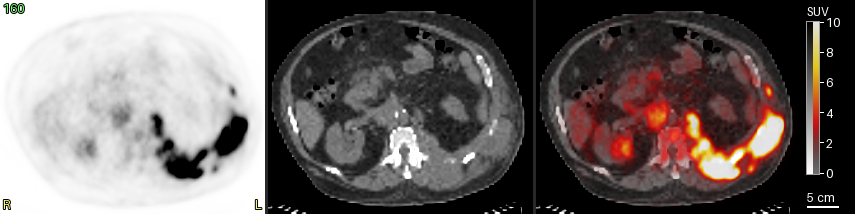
Axial 18F-FDG PET/CT slices; each shows PET in inverted grey, CT and fused PET/CT.
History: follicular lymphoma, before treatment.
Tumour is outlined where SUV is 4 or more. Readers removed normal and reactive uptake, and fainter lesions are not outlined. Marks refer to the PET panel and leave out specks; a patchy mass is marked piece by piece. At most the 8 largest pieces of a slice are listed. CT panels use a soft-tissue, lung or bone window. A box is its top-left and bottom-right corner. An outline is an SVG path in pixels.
Slice 160, abdomen:
- On the right, box (112, 107), (130, 127), SUVmax 6.2
- In bone, near the midline, box (135, 132), (143, 140), SUVmax 4.3
- On the left, outline M230 109L227 123L217 138L210 145L199 148L195 155H190L185 150L180 153L178 151L173 138L166 136L163 118L154 112L150 116L153 123L150 126V134L160 142L155 149V157L163 162L161 168L171 178L185 181L190 178L196 181L204 175L201 162L210 153H213L219 161L236 153L245 142L247 118Z, SUVmax 22.1
- On the left, box (229, 87), (237, 97), SUVmax 8.2
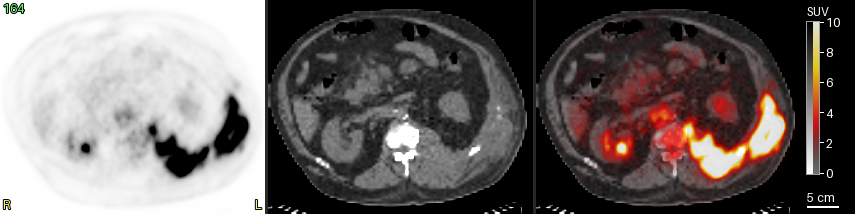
Slice 164, abdomen:
- On the right, box (115, 110), (133, 122), SUVmax 5.7
- In bone, near the midline, box (132, 130), (135, 135), SUVmax 4.4
- On the left, outline M228 94L224 100V111L227 113L224 115V121L219 131L210 143L202 145L197 150H190L178 143L175 132L165 140L158 131V123L151 122L144 132L140 133L139 134L145 136L143 147L149 143L153 144L155 157L163 162V168L174 178H186L203 168L212 151L214 157L218 160L226 155H232L236 150H242L245 147L247 134L250 132V121L242 110L237 97Z, SUVmax 23.0
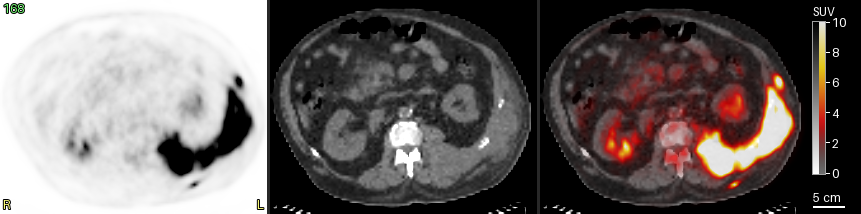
Slice 168, abdomen: tumour on the left, outline M238 74L234 77V85L226 88L224 118L221 121L219 133L212 140L205 145L193 148L181 139L178 130L163 133L155 152L163 160V165L174 176L183 178L195 171H205L220 158H226L241 148L249 137L254 121L252 113L239 95V91L244 89V82Z, SUVmax 22.5.
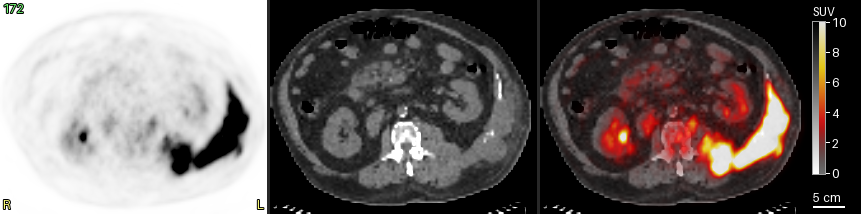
Slice 172, abdomen:
- On the left, outline M154 117L147 124L148 135V136L152 130L155 132L158 123Z, SUVmax 6.1
- On the left, outline M227 84L224 118L219 128L200 150H195L193 143L179 140L177 135L172 138L166 135L163 138L160 152L170 162V170L174 176H185L189 171H202L207 166L232 153L238 158L242 154L244 147L242 139L249 127V112L236 95L234 87Z, SUVmax 20.1
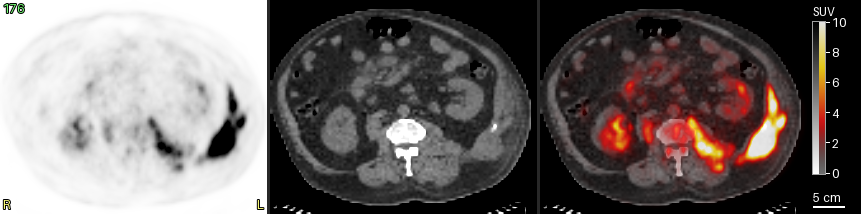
Slice 176, abdomen:
- On the right, box (104, 125), (112, 140), SUVmax 5.0
- On the left, outline M148 117L147 126L153 132L155 150L161 158L173 162L174 171H182L183 164L178 161L183 157V148L178 143H172L163 134L158 123Z, SUVmax 13.4
- On the left, outline M229 86V95L226 101L229 104V113L224 123L211 138L209 146L206 148V154L198 159L199 163L226 158L236 148V137L247 121V116L239 111V102L236 100L234 90Z, SUVmax 17.9
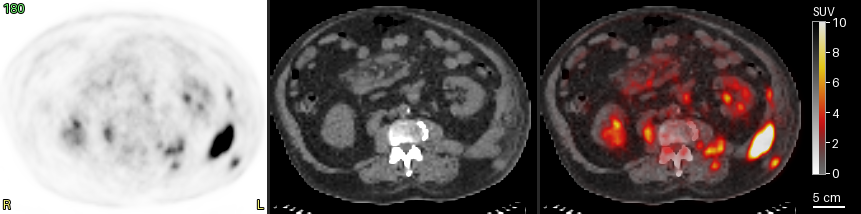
Slice 180, abdomen:
- On the right, box (104, 127), (112, 143), SUVmax 6.9
- On the left, outline M179 140L178 146L175 148L172 144L165 151L166 155L183 152V141Z, SUVmax 7.6
- On the left, box (173, 163), (178, 168), SUVmax 5.8
- On the left, outline M227 121L226 126L214 135L211 141L210 162L224 155L234 142V125Z, SUVmax 18.4
- On the left, box (226, 92), (231, 99), SUVmax 5.3
- On the left, box (231, 158), (239, 168), SUVmax 7.7
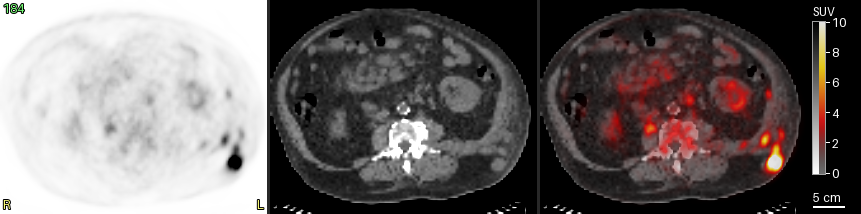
Slice 184, abdomen:
- On the right, box (107, 122), (114, 132), SUVmax 5.6
- On the left, box (221, 135), (229, 145), SUVmax 8.5
- On the left, box (226, 143), (244, 173), SUVmax 17.8
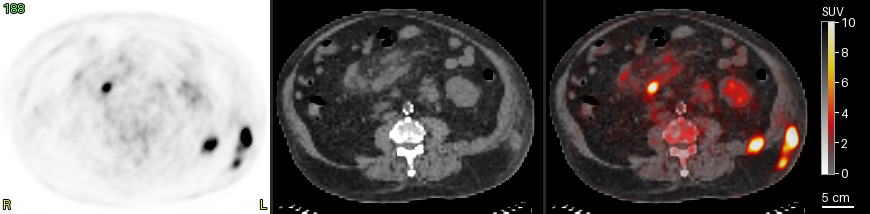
Slice 188, abdomen:
- On the right, box (102, 82), (112, 94), SUVmax 15.9
- On the left, box (201, 138), (219, 153), SUVmax 12.8
- On the left, outline M246 125L239 131L237 156L232 168H239L242 162L240 157L252 145V133Z, SUVmax 20.8
On these slices: tumour at the level of the abdomen, on both sides, SUVmax 23.0.